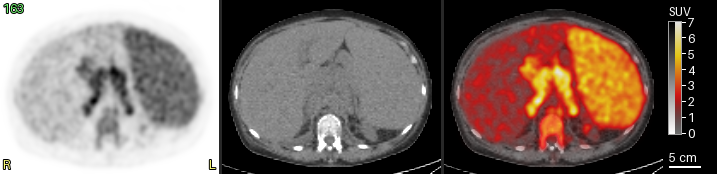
PET/CT with FDG, axial slices, top to bottom.
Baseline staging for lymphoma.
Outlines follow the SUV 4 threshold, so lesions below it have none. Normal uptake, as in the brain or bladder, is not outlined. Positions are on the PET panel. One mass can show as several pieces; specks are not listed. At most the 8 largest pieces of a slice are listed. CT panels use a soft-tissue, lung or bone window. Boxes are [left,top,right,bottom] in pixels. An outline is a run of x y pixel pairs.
Slice 163, abdomen: tumour on both sides of the midline, outline 84 59 82 65 77 69 80 73 86 72 92 74 92 76 89 79 89 85 94 92 94 94 84 106 86 116 91 114 91 110 98 103 101 97 103 81 108 77 115 87 116 92 120 94 121 102 127 109 125 112 127 114 132 114 133 107 125 99 127 97 125 83 127 81 127 76 115 65 111 65 108 70 100 68 94 72 87 67 85 60, SUVmax 7.1; on the left, outline 128 32 146 32 162 44 168 44 170 50 176 52 174 58 164 48 156 48 156 54 152 58 154 64 160 64 162 56 166 60 172 62 172 70 176 68 180 72 184 72 184 80 180 82 180 88 188 88 190 80 194 86 194 90 192 90 190 94 186 94 180 88 180 92 166 96 168 102 168 108 178 104 182 100 184 104 182 106 192 112 184 120 182 118 184 114 178 108 168 110 164 122 152 118 154 116 158 118 162 116 160 112 156 112 160 104 154 104 152 108 146 108 144 102 150 104 152 100 136 88 138 76 140 72 132 72 132 56 136 56 138 52 128 46 128 42 126 38, SUVmax 5.3; in the spleen, box [190,97,197,104], SUVmax 4.3.
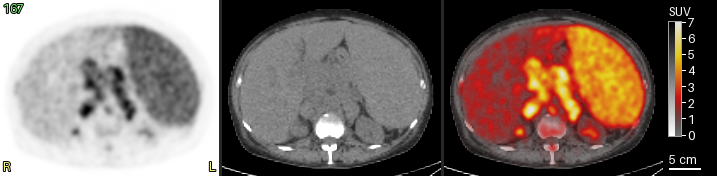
Slice 167, abdomen: tumour on the right, box [80,103,94,118], SUVmax 7.3; on the right, outline 86 60 84 65 90 69 84 70 86 75 86 89 91 89 96 94 96 101 102 101 103 93 101 91 101 86 98 84 98 81 100 79 106 80 101 72 96 69 96 62, SUVmax 6.6; on the left, outline 109 67 108 72 113 75 111 87 113 88 113 92 120 102 121 109 127 114 127 120 131 120 135 114 135 108 132 105 132 101 127 98 125 89 122 86 125 82 125 75 123 74 121 68, SUVmax 6.8; on the left, outline 127 27 127 31 133 37 130 43 132 60 130 68 133 73 133 80 139 87 137 92 139 94 147 92 147 84 144 81 145 75 141 73 140 75 137 71 149 68 153 62 159 69 156 72 151 70 149 75 152 78 151 85 155 81 157 83 161 92 161 99 164 102 163 106 166 108 163 111 157 110 157 96 151 99 149 111 151 113 156 111 158 118 163 114 166 114 168 121 175 115 175 107 182 101 181 109 188 117 186 118 181 115 178 119 188 121 193 116 196 104 190 108 186 106 192 97 186 90 190 87 190 82 180 80 179 82 178 78 188 67 182 70 176 67 172 71 170 69 178 61 178 52 171 48 171 45 166 48 163 45 163 40 153 32 148 32 141 27 131 29, SUVmax 5.3.
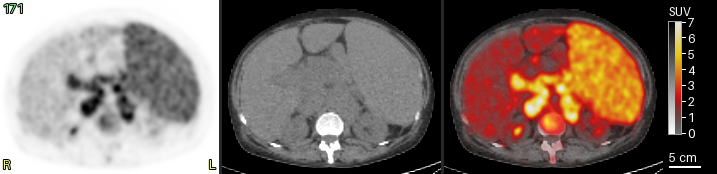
Slice 171, abdomen: tumour on both sides of the midline, mainly on the left, outline 132 24 144 32 142 36 136 36 136 38 148 38 152 30 156 32 154 36 156 42 146 46 148 50 162 46 160 52 164 56 172 48 168 46 170 44 178 50 174 64 168 66 162 58 160 60 152 58 148 62 154 70 160 62 162 64 160 76 170 82 174 80 172 76 176 76 180 68 180 72 178 74 180 80 178 84 180 88 184 76 194 80 196 84 196 96 192 102 194 110 188 120 180 112 170 112 162 100 156 102 158 106 152 106 152 100 154 92 150 84 142 86 150 96 142 96 140 90 126 90 128 100 134 106 130 122 122 118 120 108 116 102 118 94 114 92 108 82 98 82 104 90 104 96 102 102 96 112 90 116 82 114 80 106 94 94 84 86 72 88 68 84 68 76 72 76 84 84 90 84 94 78 102 76 112 78 114 80 112 82 116 84 120 80 120 72 128 74 130 70 128 64 142 58 140 52 132 50 130 60 128 58 130 46 128 44 128 34 126 34 126 30, SUVmax 7.6.
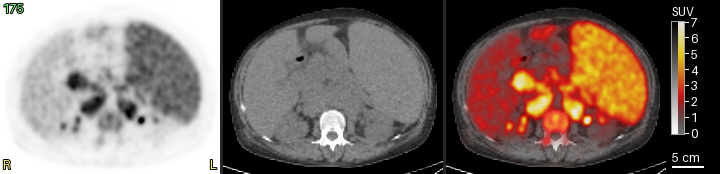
Slice 175, abdomen: tumour on the right, box [67,73,89,90], SUVmax 6.8; on the right, outline 92 84 92 90 99 92 100 93 89 101 84 102 80 108 80 111 89 116 97 113 101 109 106 100 106 94 102 91 102 89 100 89 96 84, SUVmax 6.9; on the left, box [116,85,126,90], SUVmax 4.8; on the left, box [118,99,136,119], SUVmax 7.4; on the left, outline 140 26 137 29 132 27 133 32 140 38 137 41 133 41 133 47 128 48 128 51 133 57 131 66 135 67 140 72 137 75 130 73 126 81 130 85 148 84 153 80 157 63 160 61 162 65 162 66 166 60 170 60 172 62 171 65 166 70 160 70 157 77 164 75 170 77 172 72 175 72 174 79 168 85 162 80 161 85 157 85 152 104 158 106 159 100 162 111 165 114 170 111 175 111 181 114 181 104 172 106 171 98 165 94 170 87 172 90 174 100 181 99 191 106 189 100 192 99 195 108 196 107 198 96 194 97 193 93 198 92 196 75 195 74 193 82 186 89 181 89 176 82 179 80 181 85 184 85 191 80 191 75 188 72 179 72 176 64 179 62 184 65 181 55 175 56 172 53 167 53 160 55 156 49 151 49 148 56 152 59 152 62 148 67 145 64 143 58 147 56 147 50 145 49 155 44 165 53 169 38 162 41 160 39 162 36 157 31 147 26, SUVmax 5.3; on the left, box [147,85,152,90], SUVmax 4.2; on the left, box [172,45,177,49], SUVmax 4.2.
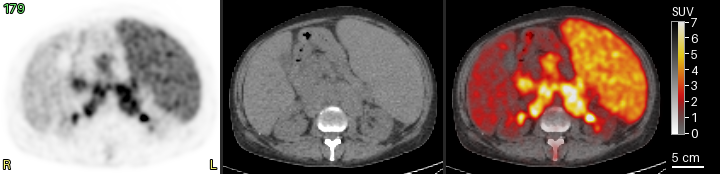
Slice 179, abdomen: tumour on the right, box [72,78,87,90], SUVmax 6.1; on both sides of the midline, mainly on the left, outline 130 26 130 29 132 29 135 31 126 38 124 45 128 47 128 60 131 62 130 68 136 74 133 77 131 77 131 83 129 85 126 84 114 84 112 85 111 84 106 84 104 87 100 82 96 82 94 86 92 87 92 94 94 95 94 96 88 104 86 104 84 106 85 116 87 116 90 118 96 112 97 105 102 102 104 98 106 97 106 93 109 90 113 90 116 93 116 95 119 98 119 107 123 111 125 111 130 116 133 116 135 114 140 114 140 103 133 95 138 90 138 73 140 70 143 73 143 75 145 76 143 77 144 82 148 82 151 77 152 77 155 80 152 82 152 85 153 86 153 91 157 94 157 89 155 87 155 85 159 82 162 85 169 85 172 82 173 82 175 84 179 85 185 85 186 89 190 89 191 90 198 88 198 86 194 87 192 85 187 85 186 84 186 80 182 77 182 75 179 72 174 75 173 75 172 73 168 73 166 77 163 78 161 73 154 73 152 72 149 68 150 66 153 63 154 63 159 68 162 68 165 63 168 63 169 64 169 70 172 70 174 68 172 65 171 59 174 58 175 56 176 58 179 58 179 55 171 50 166 51 165 52 165 57 167 59 164 61 161 61 159 59 160 51 157 48 148 48 150 51 150 53 146 58 143 55 143 50 142 49 136 55 131 50 131 48 128 46 130 44 131 44 138 49 140 47 140 43 138 41 140 39 142 39 148 43 148 37 149 36 154 38 158 34 162 39 165 39 167 36 162 31 159 31 156 34 155 34 150 29 143 28 148 35 147 36 143 36 142 33 138 29 134 29 133 26, SUVmax 7.7; near the midline, box [99,61,107,72], SUVmax 4.9; on the left, box [120,22,126,32], SUVmax 4.9; in the spleen, outline 177 94 177 98 173 104 170 104 165 101 161 106 167 111 177 109 181 105 181 94, SUVmax 5.3; in the spleen, box [162,90,170,97], SUVmax 4.5; in the spleen, box [182,92,188,106], SUVmax 4.5; in the spleen, box [186,72,198,82], SUVmax 4.9.
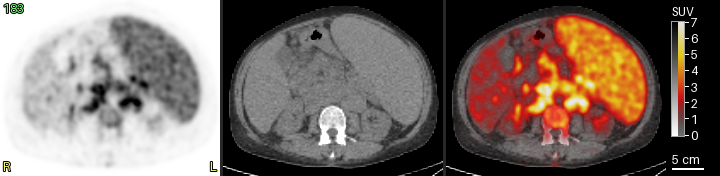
Slice 183, abdomen: tumour on both sides of the midline, outline 97 57 94 63 106 70 107 76 103 84 94 84 90 88 90 92 94 95 94 96 89 104 82 108 87 113 97 111 102 104 107 103 107 92 113 87 118 92 124 93 123 98 118 103 121 109 128 109 131 106 134 106 135 111 140 111 143 103 138 94 134 92 132 94 130 91 129 85 124 84 119 80 114 82 111 79 109 65 107 63 103 63, SUVmax 8.8; on the left, outline 123 19 126 23 123 26 113 24 113 27 121 36 123 33 128 37 124 40 123 53 126 56 129 55 132 62 133 61 135 53 131 55 130 52 131 48 136 44 138 36 134 36 129 32 131 31 133 26 131 22, SUVmax 5.3; on the left, outline 168 44 174 44 178 50 184 52 178 58 180 60 184 60 188 56 190 60 190 66 186 66 180 62 174 66 176 72 178 72 182 68 188 78 186 80 182 80 182 76 176 72 170 80 174 90 168 92 168 96 176 102 172 108 158 96 158 92 160 92 160 96 164 98 168 96 168 92 160 86 160 84 156 84 154 86 150 86 148 92 146 92 142 88 138 88 136 84 130 82 130 76 136 76 138 78 140 74 138 72 138 66 140 64 152 62 152 60 148 56 142 62 138 58 136 54 138 50 144 54 146 52 142 44 146 44 150 48 154 48 152 52 152 56 164 56 168 48 166 46, SUVmax 7.3; on the left, box [136,22,150,31], SUVmax 4.7; on the left, box [148,34,165,43], SUVmax 5.0; on the left, box [157,44,164,48], SUVmax 4.4; on the left, outline 179 89 184 98 184 100 179 106 179 114 182 116 182 106 196 109 196 103 191 103 189 101 188 91 183 92 182 89, SUVmax 4.8; on the left, box [193,82,198,90], SUVmax 4.6.
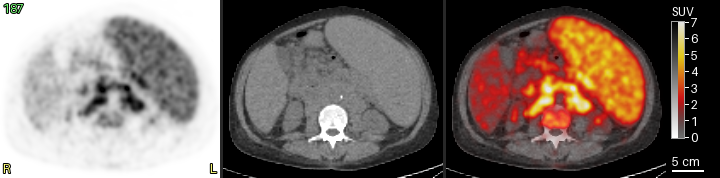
Slice 187, abdomen: tumour on both sides of the midline, outline 101 77 96 84 96 96 84 109 85 116 90 115 99 106 107 103 107 92 112 89 116 89 124 93 124 95 121 98 123 108 128 106 131 111 138 113 145 108 145 103 143 101 135 97 129 84 117 84 116 82 111 82 110 84 107 84 106 78, SUVmax 8.0; on the left, outline 122 22 119 25 114 39 116 41 116 46 123 49 126 61 130 67 135 65 136 53 134 53 127 44 123 42 124 39 129 38 134 45 137 45 140 42 141 36 148 39 148 42 146 44 142 44 140 48 140 55 144 62 148 62 150 58 150 55 145 55 147 51 156 51 155 52 155 59 152 62 144 68 138 67 140 72 138 74 131 68 125 68 124 68 131 73 131 80 133 80 142 89 150 89 145 79 145 77 148 74 151 74 156 69 157 74 155 76 155 82 158 82 160 79 164 80 169 77 167 70 169 68 179 70 179 67 172 63 167 67 164 66 165 62 172 60 173 59 167 57 167 51 170 50 172 53 177 53 176 45 174 43 167 41 164 48 162 45 164 36 162 34 151 34 146 29 138 34 135 31 128 33 126 29 128 27 126 22, SUVmax 6.6; on the left, box [130,22,138,29], SUVmax 4.4; on the left, box [157,86,164,94], SUVmax 4.5; on the left, box [160,98,171,109], SUVmax 5.4; on the left, outline 190 89 188 91 188 99 176 98 174 94 169 94 169 99 189 103 190 99 194 99 196 97 196 93, SUVmax 4.9; on the left, outline 186 105 186 113 184 115 182 115 176 108 171 108 171 115 176 115 184 120 193 111 193 108, SUVmax 4.6; on the left, outline 183 67 184 74 176 77 176 84 182 87 185 82 188 86 192 86 193 81 189 77 188 69, SUVmax 5.4.
On these slices: tumour at the level of the abdomen, on both sides, SUVmax 8.8.
Histology: follicular lymphoma.